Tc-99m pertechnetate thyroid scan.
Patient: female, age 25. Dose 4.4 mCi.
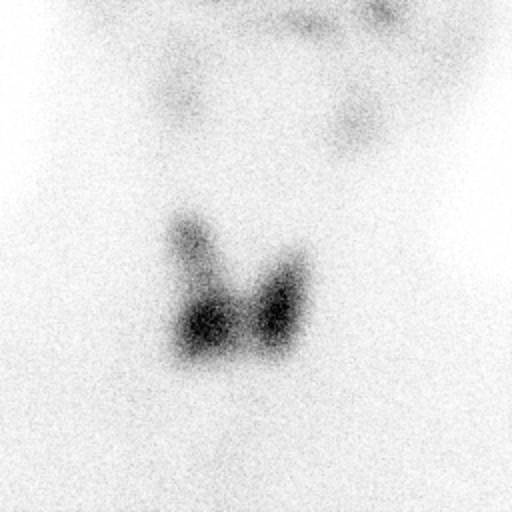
Anterior view.
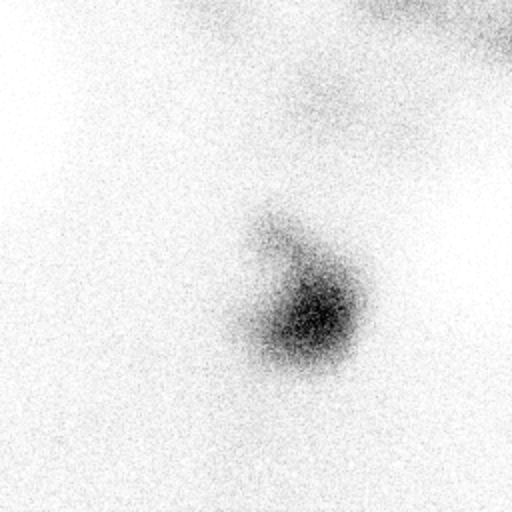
Right anterior oblique view.
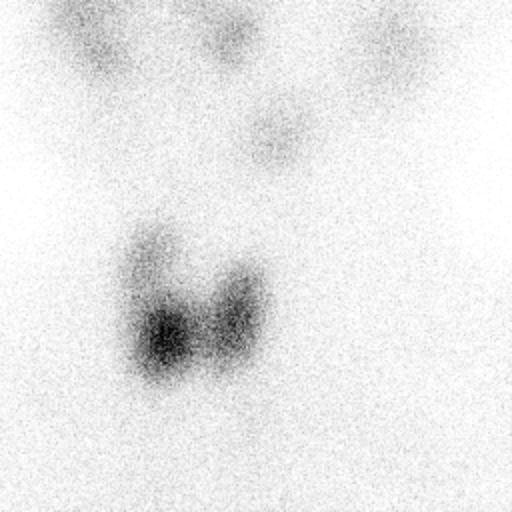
Left anterior oblique view.
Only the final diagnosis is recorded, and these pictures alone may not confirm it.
Impression: multinodular goiter.